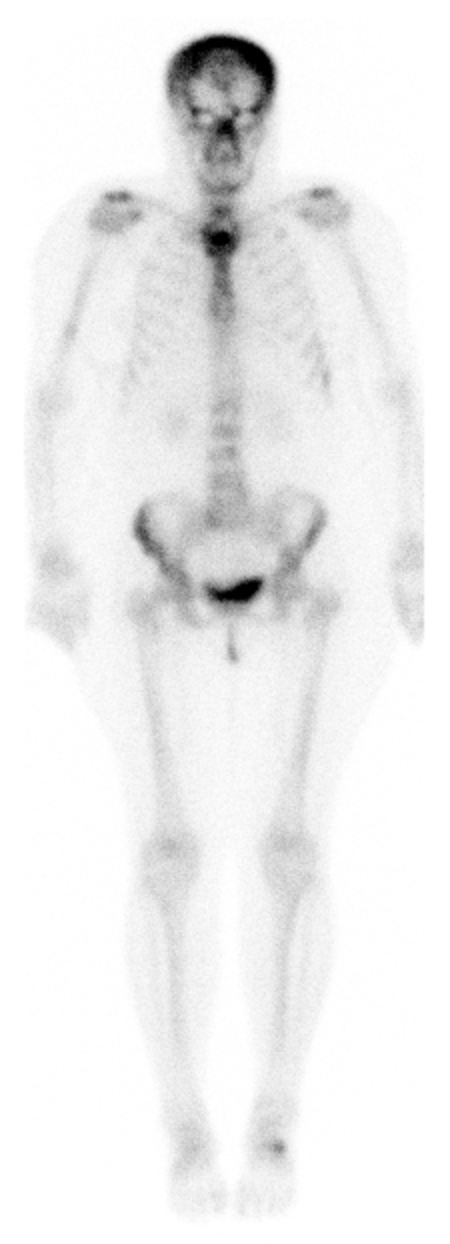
Anterior projection.
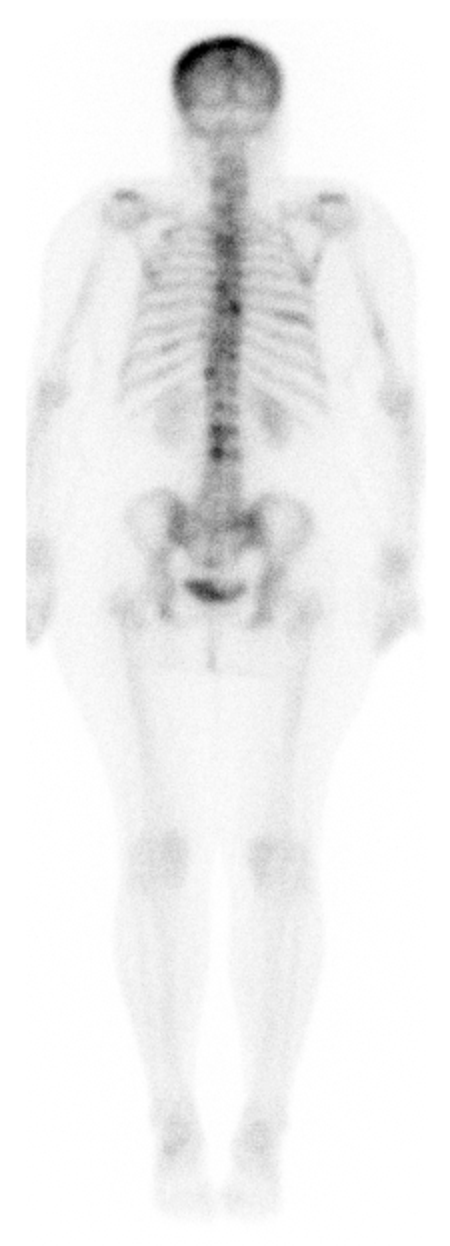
Posterior projection.
Bone scintigraphy of the whole body.
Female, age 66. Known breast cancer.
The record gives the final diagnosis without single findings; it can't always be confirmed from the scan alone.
{"views": ["anterior", "posterior"], "diagnosis": "no bone metastases"}